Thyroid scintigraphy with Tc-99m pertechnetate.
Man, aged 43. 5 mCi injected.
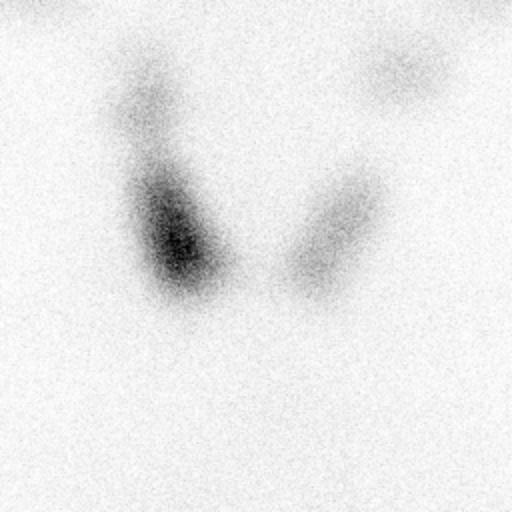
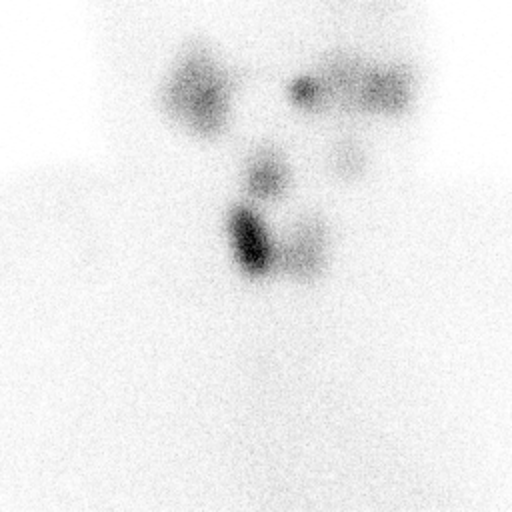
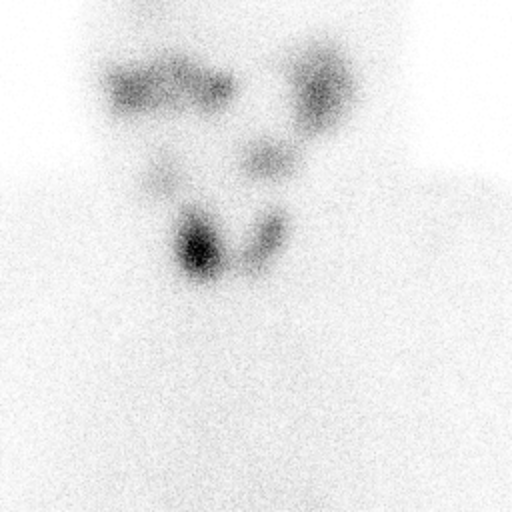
Anterior, right anterior oblique and left anterior oblique views.
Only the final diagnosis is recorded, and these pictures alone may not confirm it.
Final read: diffuse goiter.